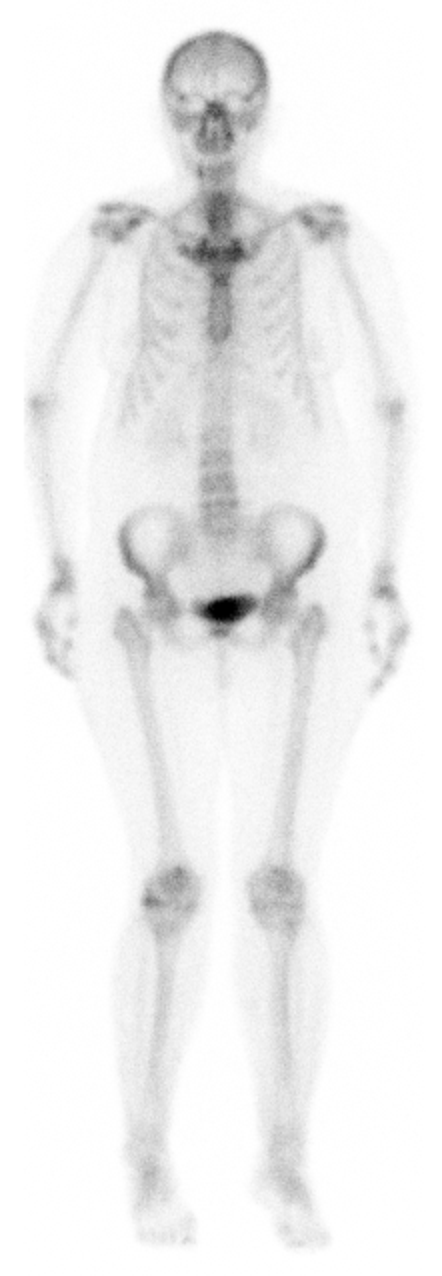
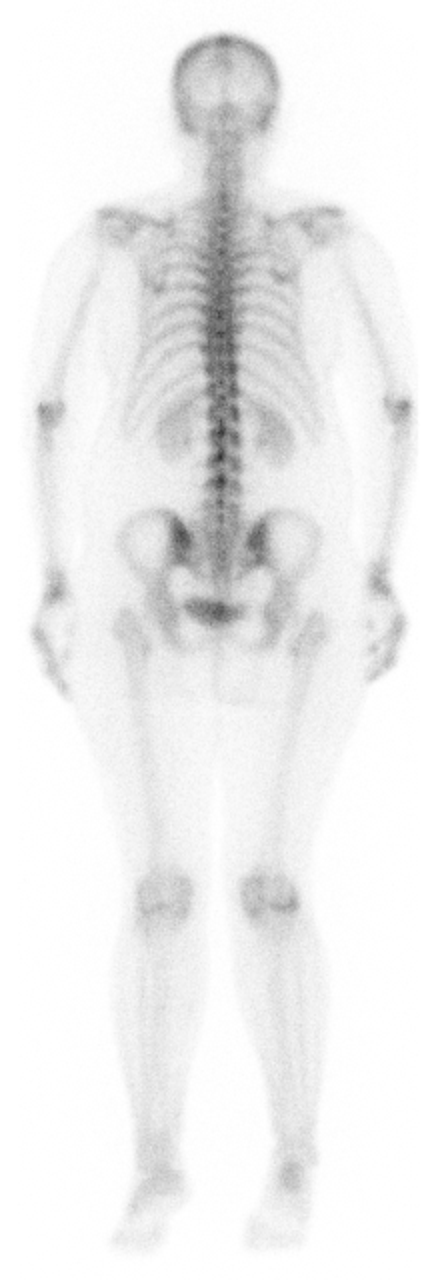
Whole-body bone scintigraphy with Tc-99m MDP.
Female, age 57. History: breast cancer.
Anterior and posterior views.
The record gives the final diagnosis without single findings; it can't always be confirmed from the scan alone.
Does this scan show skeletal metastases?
No bone metastases.